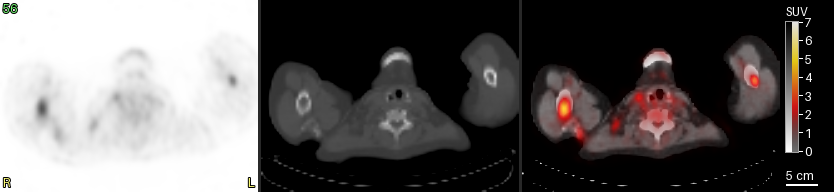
Axial 18F-FDG PET/CT slices; each shows PET in inverted grey, CT and fused PET/CT.
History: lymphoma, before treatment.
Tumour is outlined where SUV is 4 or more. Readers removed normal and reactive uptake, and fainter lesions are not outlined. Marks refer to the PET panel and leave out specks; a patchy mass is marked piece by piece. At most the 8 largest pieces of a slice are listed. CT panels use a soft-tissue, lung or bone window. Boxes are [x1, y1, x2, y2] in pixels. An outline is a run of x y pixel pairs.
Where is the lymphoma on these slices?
Slice 56, lower neck and thoracic inlet: tumour in bone, on the right, box [40, 105, 45, 112], SUVmax 4.6.
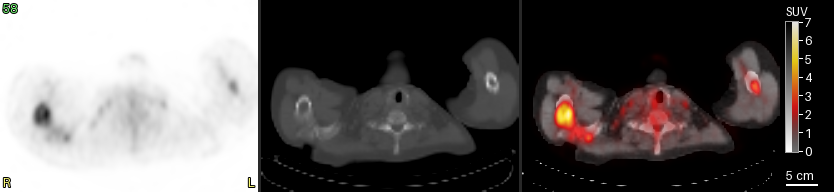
Slice 58, lower neck and thoracic inlet: tumour in bone, on the right, box [35, 105, 50, 125], SUVmax 6.3.
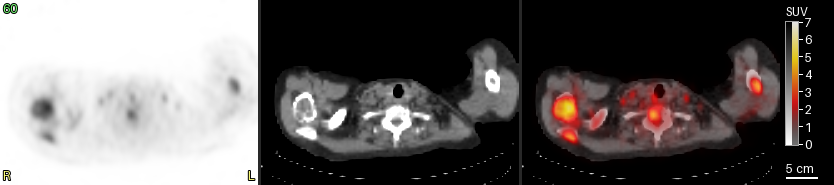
Slice 60, lower neck and thoracic inlet: tumour in the axilla, on the right, box [38, 100, 53, 118], SUVmax 5.5.
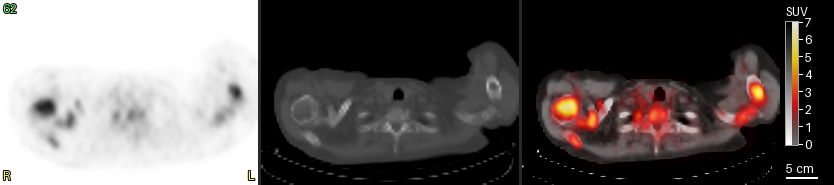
Slice 62, lower neck and thoracic inlet: tumour in bone, on the right, box [35, 100, 55, 115], SUVmax 6.3; in bone, on the right, box [68, 115, 73, 125], SUVmax 4.4; in bone, on the left, box [230, 87, 240, 98], SUVmax 5.9.
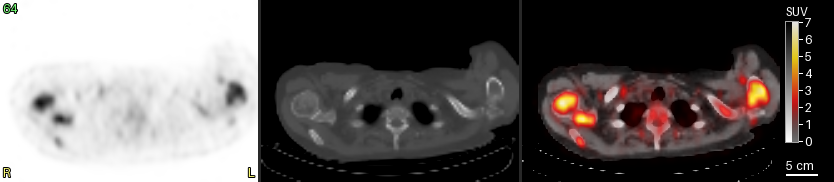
Slice 64, lower neck and thoracic inlet: tumour in bone, on the right, box [35, 97, 53, 110], SUVmax 6.6; in bone, on the right, box [55, 115, 70, 122], SUVmax 6.0; in bone, on the left, box [228, 85, 245, 105], SUVmax 6.1.
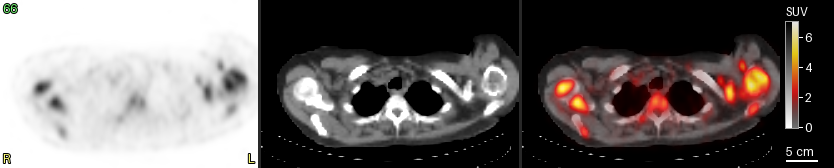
Slice 66, lower neck and thoracic inlet: tumour in bone, on the right, box [35, 83, 48, 93], SUVmax 5.8; in bone, on the right, box [50, 98, 60, 108], SUVmax 5.5; in bone, on the left, box [205, 88, 210, 98], SUVmax 5.1; in the axilla, on the left, box [225, 70, 245, 93], SUVmax 6.1.
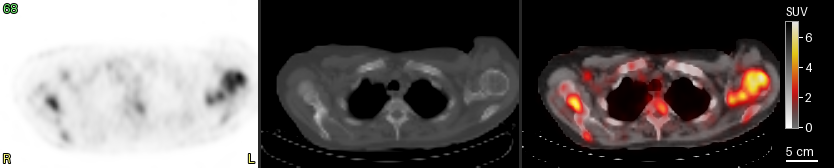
Slice 68, lower neck and thoracic inlet: tumour in bone, on the right, box [48, 98, 58, 110], SUVmax 5.8; in bone, on the left, box [208, 98, 213, 103], SUVmax 4.4; in bone, on the left, box [218, 93, 223, 100], SUVmax 4.9; in bone, on the left, box [223, 73, 245, 93], SUVmax 6.7.
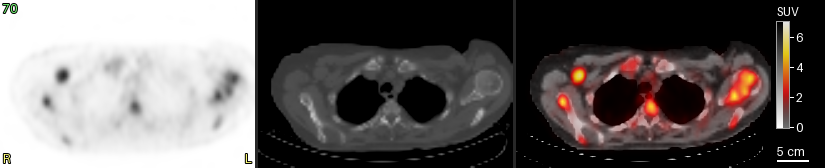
Slice 70, chest: tumour in bone, on the right, box [45, 98, 50, 105], SUVmax 5.0; in the axilla, on the right, box [57, 70, 68, 80], SUVmax 5.9; in bone, near the midline, box [132, 103, 138, 110], SUVmax 4.6; in bone, on the left, box [215, 93, 220, 100], SUVmax 5.1; in bone, on the left, box [227, 88, 230, 93], SUVmax 4.3; in bone, on the left, box [230, 75, 238, 83], SUVmax 5.0.
These slices show tumour from the thoracic inlet to the chest, in bone and the axilla, on both sides; the highest SUV on them is 6.7.
Histology: follicular lymphoma.